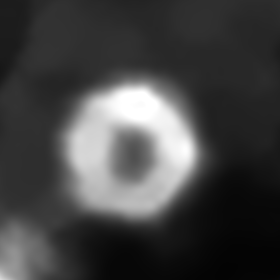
Myocardial perfusion SPECT with Tc-99m sestamibi at rest.
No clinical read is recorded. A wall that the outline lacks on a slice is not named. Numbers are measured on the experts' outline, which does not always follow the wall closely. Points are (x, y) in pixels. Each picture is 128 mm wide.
Short axis, apical third.
Anterior wall at (130, 102), lateral wall at (178, 149), inferior wall at (130, 200) and septum at (85, 149).
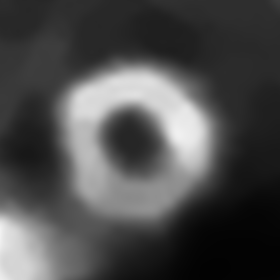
Short axis, mid-ventricle.
Anterior wall at (137, 85), lateral wall at (190, 140), inferior wall at (137, 200) and septum at (81, 140).
Mean counts as a share of the ventricle's peak: anterior wall 74%, lateral wall 75%, inferior wall 54% and septum 65%.
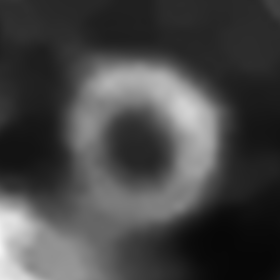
Short axis, basal third.
Anterior wall at (145, 81), lateral wall at (199, 140), inferior wall at (145, 207) and septum at (85, 139).
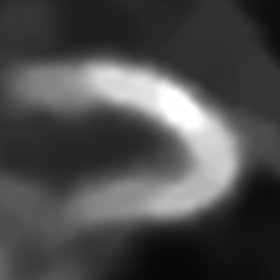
Vertical long-axis slice.
Anterior wall at (133, 85), apex at (212, 146) and inferior wall at (133, 200).
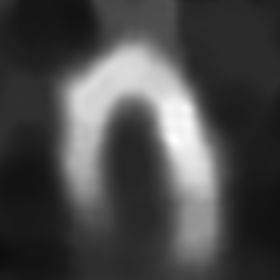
Horizontal long-axis slice.
Apex at (135, 69), lateral wall at (189, 148) and septum at (81, 148).